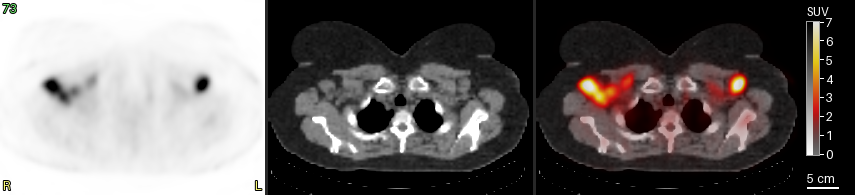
PET/CT with FDG, axial slices, top to bottom.
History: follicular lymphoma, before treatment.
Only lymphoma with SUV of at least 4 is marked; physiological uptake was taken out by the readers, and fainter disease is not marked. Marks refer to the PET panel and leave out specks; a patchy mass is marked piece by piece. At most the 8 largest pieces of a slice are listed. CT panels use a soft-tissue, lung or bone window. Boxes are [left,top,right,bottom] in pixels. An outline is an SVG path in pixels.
Slice 73, lower neck and thoracic inlet:
- In the axilla, on the right, outline M46 80L45 89L51 95H56L64 104L70 99V93L63 89L57 80Z, SUVmax 8.8
- In the axilla, on the left, box [195,77,210,93], SUVmax 9.4
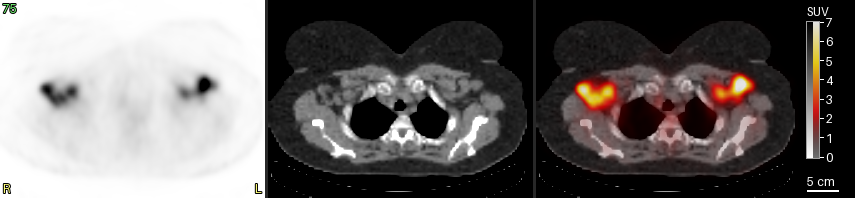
Slice 75, lower neck and thoracic inlet:
- In the axilla, on the right, outline M49 83L42 86V91L55 105L67 103L69 98H74L78 94L77 88H68L63 93H57Z, SUVmax 7.0
- In the axilla, on the left, box [195,75,215,95], SUVmax 10.3
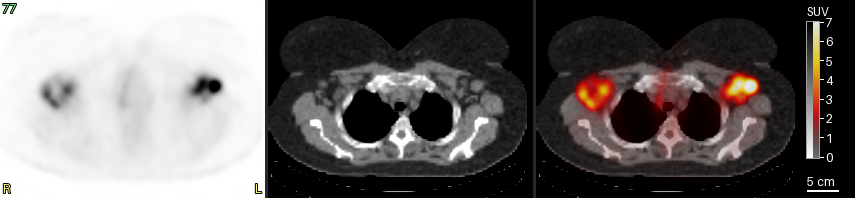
Slice 77, chest:
- In the axilla, on the right, box [45,90,58,108], SUVmax 5.1
- In the axilla, on the right, box [62,85,70,95], SUVmax 4.9
- In the axilla, on the left, outline M200 78L192 89L193 95L209 93L211 95L220 92L222 85L219 80Z, SUVmax 11.5
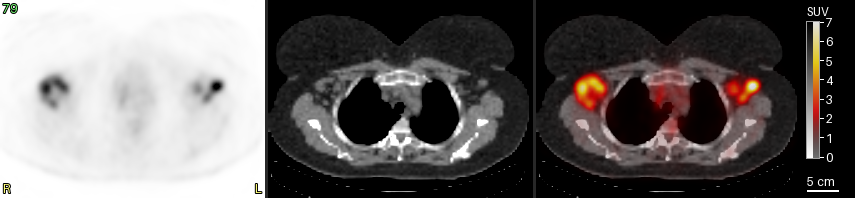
Slice 79, chest:
- In the axilla, on the right, outline M55 78L46 80L42 84L40 90L43 95H50V89L54 85L60 90L68 89L60 78Z, SUVmax 6.4
- In the axilla, on the left, box [210,80,223,93], SUVmax 8.6
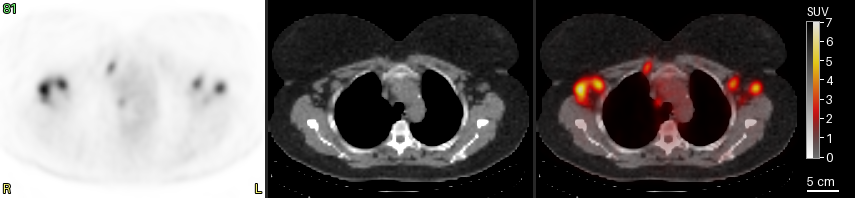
Slice 81, chest:
- In the axilla, on the right, box [40,83,50,98], SUVmax 6.7
- In the axilla, on the right, box [57,80,65,88], SUVmax 5.5
- In the axilla, on the left, box [217,85,223,90], SUVmax 4.8
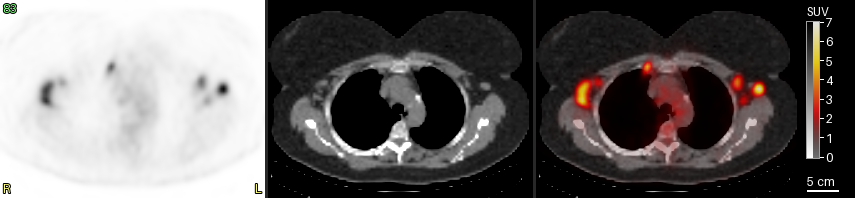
Slice 83, chest:
- In the axilla, on the right, box [42,83,52,105], SUVmax 5.7
- On the right, box [110,65,113,70], SUVmax 4.5
- In the axilla, on the left, box [218,85,228,93], SUVmax 7.1
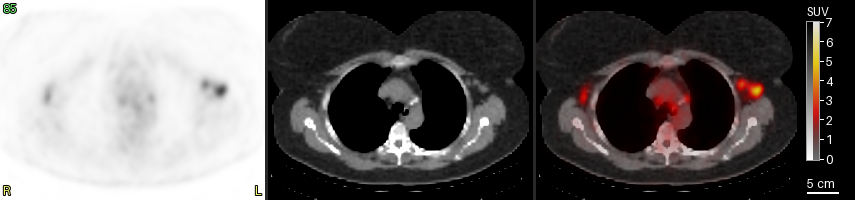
Slice 85, chest: tumour in the axilla, on the left, box [217,87,225,95], SUVmax 5.3.
These slices show tumour from the thoracic inlet to the chest, in the axilla, on both sides; the highest SUV on them is 11.5.